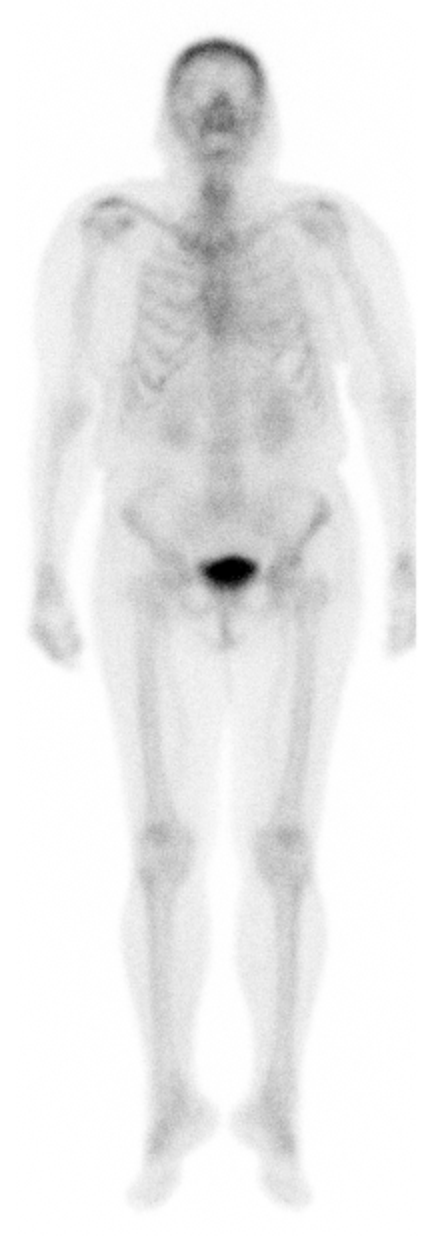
Anterior.
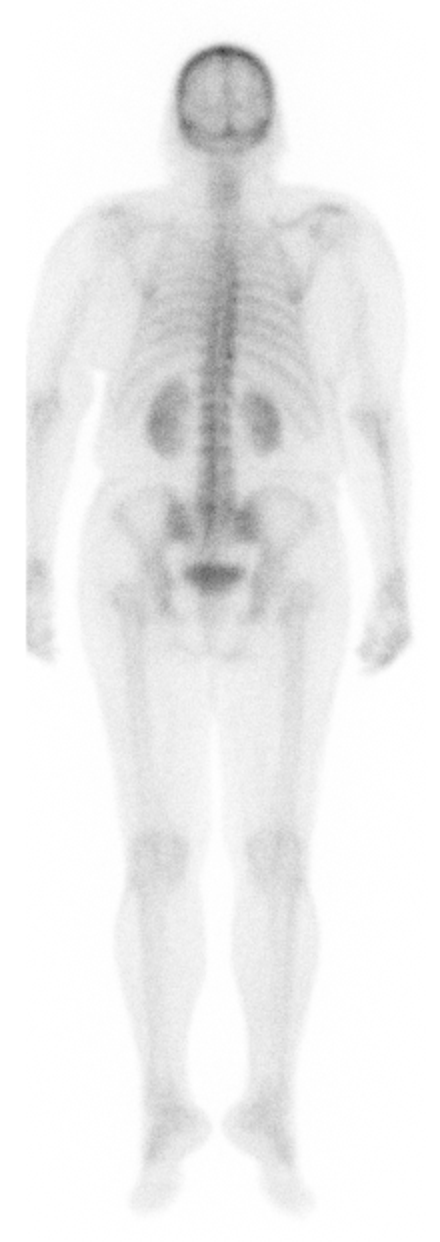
Posterior.
Planar whole-body bone scan, 99mTc-MDP.
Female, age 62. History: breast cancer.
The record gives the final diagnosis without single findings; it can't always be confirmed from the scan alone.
Conclusion: no bone metastases.